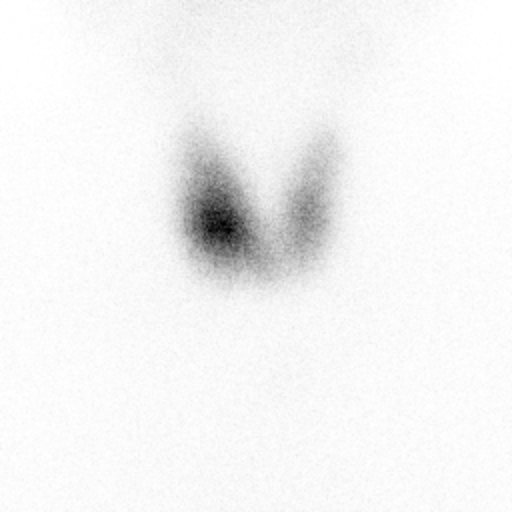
Anterior.
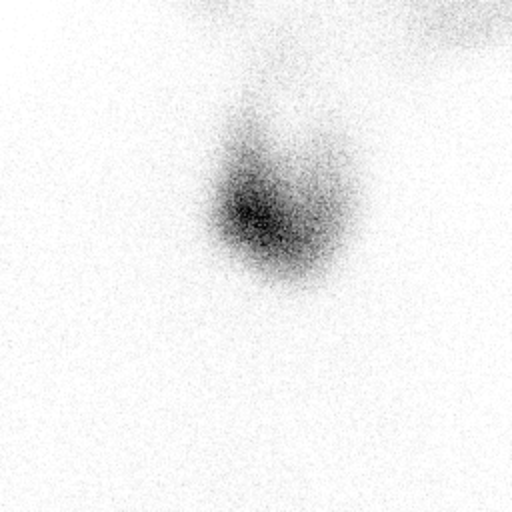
RAO.
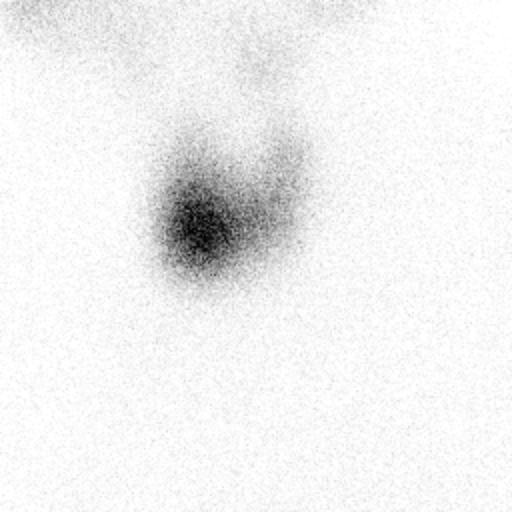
LAO.
Tc-99m pertechnetate thyroid scan.
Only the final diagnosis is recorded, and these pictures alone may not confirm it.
{"views": ["anterior", "right anterior oblique", "left anterior oblique"], "diagnosis": "autonomous nodule"}